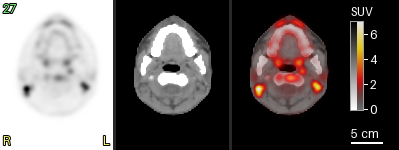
FDG PET/CT cross-sections from the top down: PET, CT and both together.
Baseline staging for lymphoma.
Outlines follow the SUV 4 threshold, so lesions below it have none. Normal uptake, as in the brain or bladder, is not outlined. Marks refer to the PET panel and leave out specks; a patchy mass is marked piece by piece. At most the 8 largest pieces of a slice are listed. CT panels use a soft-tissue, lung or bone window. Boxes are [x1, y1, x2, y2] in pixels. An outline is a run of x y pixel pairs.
Slice 27, neck:
- On the right, box [24, 86, 31, 94], SUVmax 7.8
- On the left, box [82, 83, 89, 89], SUVmax 5.8
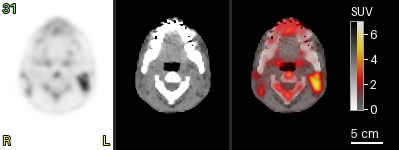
Slice 31, neck: tumour on the left, box [79, 75, 87, 90], SUVmax 5.8.
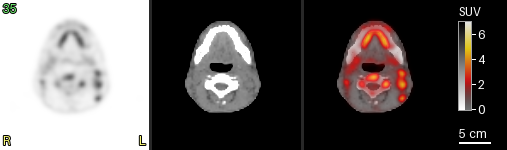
Slice 35, neck: tumour on the left, box [96, 82, 101, 87], SUVmax 4.5.
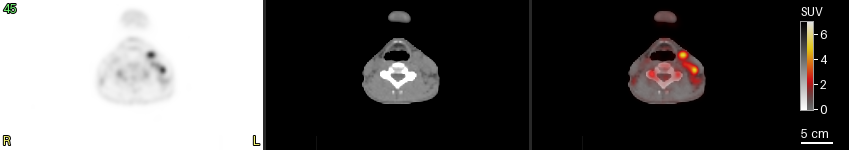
Slice 45, neck: tumour on the left, box [149, 53, 154, 57], SUVmax 5.5.
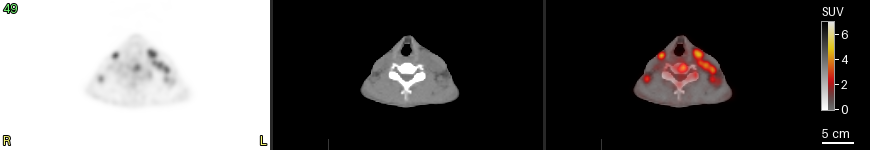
Slice 49, neck: tumour on the left, box [149, 51, 156, 56], SUVmax 4.7.
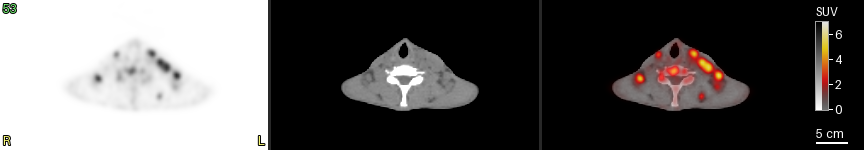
Slice 53, neck:
- On the left, box [150, 51, 154, 56], SUVmax 5.1
- On the left, box [157, 60, 169, 72], SUVmax 5.6
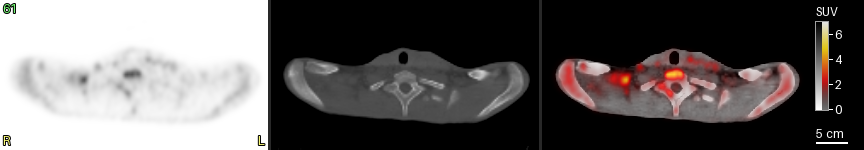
Slice 61, lower neck and thoracic inlet: tumour in bone, near the midline, box [125, 72, 135, 77], SUVmax 4.6.
These slices show tumour from the neck to the thoracic inlet, partly in bone, on both sides; the highest SUV on them is 7.8.
Histology: Hodgkin lymphoma.